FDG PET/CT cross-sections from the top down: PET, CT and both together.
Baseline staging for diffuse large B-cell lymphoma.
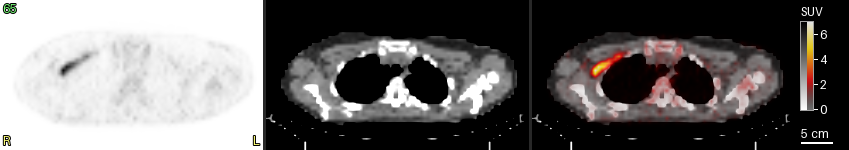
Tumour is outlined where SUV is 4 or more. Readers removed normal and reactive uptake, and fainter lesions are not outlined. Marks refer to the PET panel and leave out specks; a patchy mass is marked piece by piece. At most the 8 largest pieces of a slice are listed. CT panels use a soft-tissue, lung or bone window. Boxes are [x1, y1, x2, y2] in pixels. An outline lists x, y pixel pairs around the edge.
{"slice": 65, "level": "chest", "tumour": [{"place": "on the right", "box": [61, 62, 75, 75], "suv_max": 6.9}]}
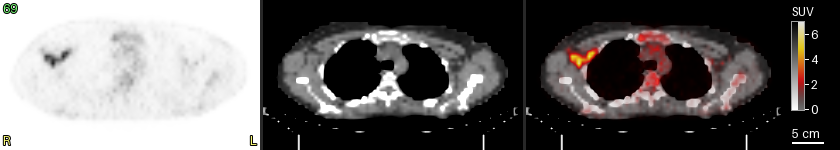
{"slice": 69, "level": "chest", "tumour": [{"place": "in the axilla, on the right", "box": [44, 55, 58, 65], "suv_max": 6.4}, {"place": "on the right", "box": [62, 51, 68, 58], "suv_max": 6.0}]}
On these slices: tumour at the level of the chest, partly in the axilla, on the right, SUVmax 6.9.